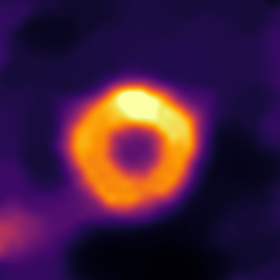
Tc-99m MIBI myocardial perfusion SPECT at rest, CZT camera.
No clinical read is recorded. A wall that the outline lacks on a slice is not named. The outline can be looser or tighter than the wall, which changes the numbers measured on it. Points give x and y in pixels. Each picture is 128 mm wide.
Short axis, apical third.
Anterior wall at x=132, y=102, lateral wall at x=180, y=147, inferior wall at x=131, y=193 and septum at x=86, y=147.
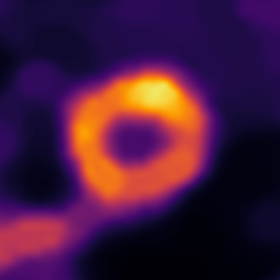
Short axis, mid-ventricle.
Anterior wall at x=136, y=91, lateral wall at x=189, y=138, inferior wall at x=135, y=187 and septum at x=85, y=138.
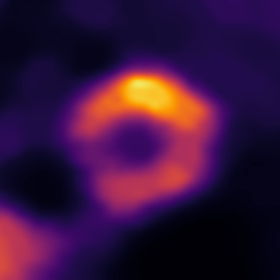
Basal short-axis slice.
Anterior wall at x=141, y=89, lateral wall at x=192, y=137, inferior wall at x=141, y=189 and septum at x=88, y=136.
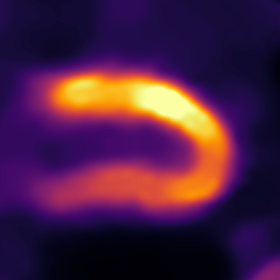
Vertical long axis.
Anterior wall at x=132, y=91, apex at x=212, y=148 and inferior wall at x=132, y=186.
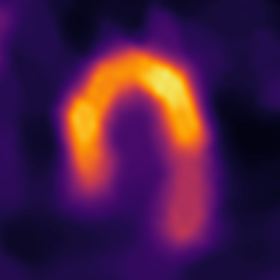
Horizontal long axis.
Apex at x=132, y=69, lateral wall at x=189, y=144 and septum at x=84, y=144.